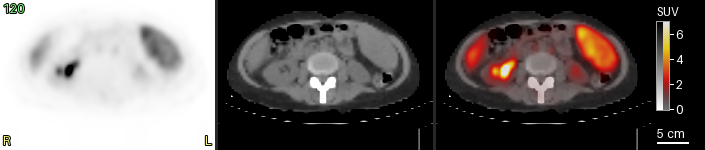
FDG PET/CT cross-sections from the top down: PET, CT and both together.
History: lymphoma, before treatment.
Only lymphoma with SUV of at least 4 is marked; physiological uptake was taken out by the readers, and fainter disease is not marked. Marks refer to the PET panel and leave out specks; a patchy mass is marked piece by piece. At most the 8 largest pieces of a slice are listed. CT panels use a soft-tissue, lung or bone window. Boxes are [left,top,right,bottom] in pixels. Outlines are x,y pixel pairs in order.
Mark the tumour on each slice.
Slice 120, abdomen: tumour on the left, box [142,28,152,40], SUVmax 5.0; on the left, box [150,40,160,55], SUVmax 4.7.
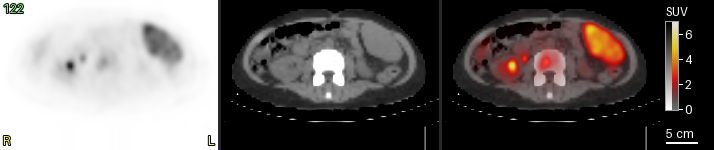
Slice 122, abdomen: tumour on the left, outline [146,24,145,34,150,39,150,49,157,53,160,50,160,43,151,37,156,28], SUVmax 5.2.
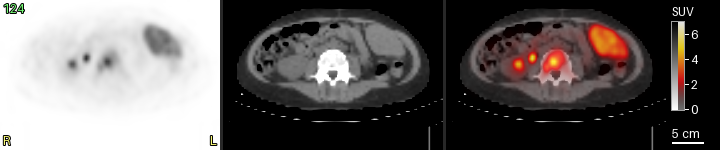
Slice 124, abdomen: tumour in bone, near the midline, box [105,58,110,65], SUVmax 5.1; on the left, box [147,33,155,48], SUVmax 4.1.
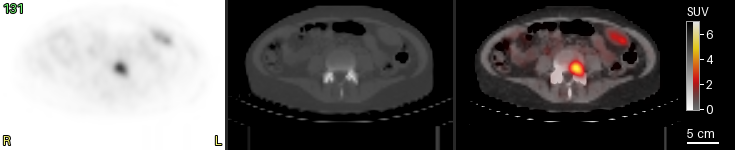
Slice 131, abdomen: tumour in bone, on the left, box [117,65,125,73], SUVmax 5.3.
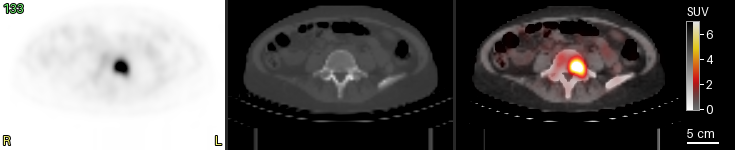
Slice 133, abdomen: tumour in bone, on the left, box [115,60,128,75], SUVmax 11.0.
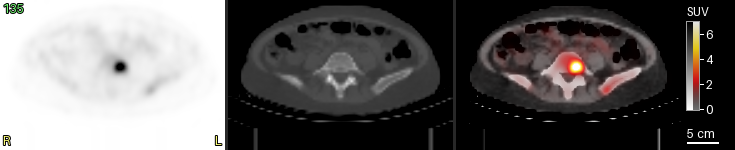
Slice 135, pelvis: tumour in bone, near the midline, box [115,62,125,73], SUVmax 9.2.
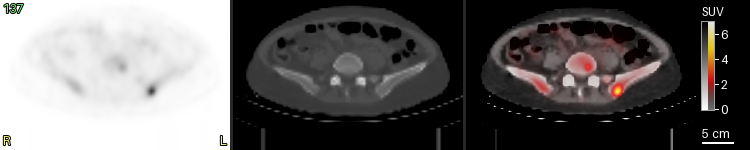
Slice 137, pelvis: tumour in bone, on the left, box [150,88,155,95], SUVmax 5.6.
On these slices: tumour from the abdomen to the pelvis, partly in bone, SUVmax 11.0.
Tissue diagnosis: DLBCL (diffuse large B-cell lymphoma).